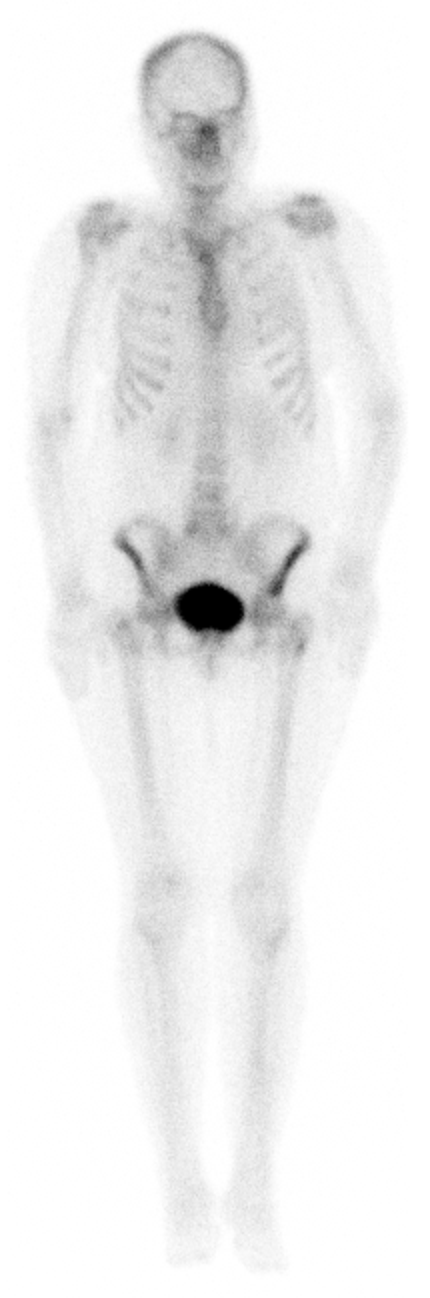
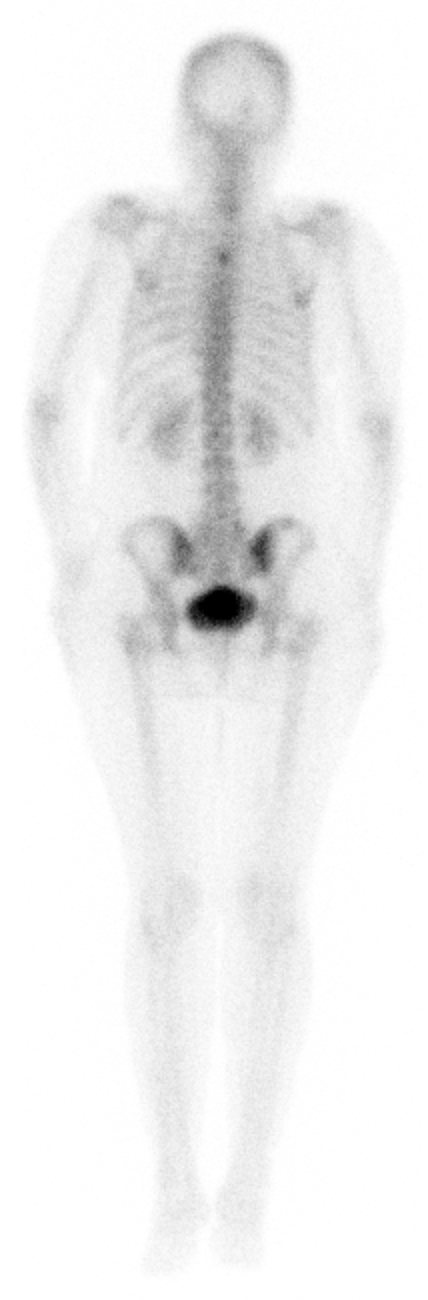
Bone scintigraphy of the whole body.
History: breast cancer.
Anterior and posterior views.
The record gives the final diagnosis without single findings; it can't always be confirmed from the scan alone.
Reported diagnosis: no bone metastases.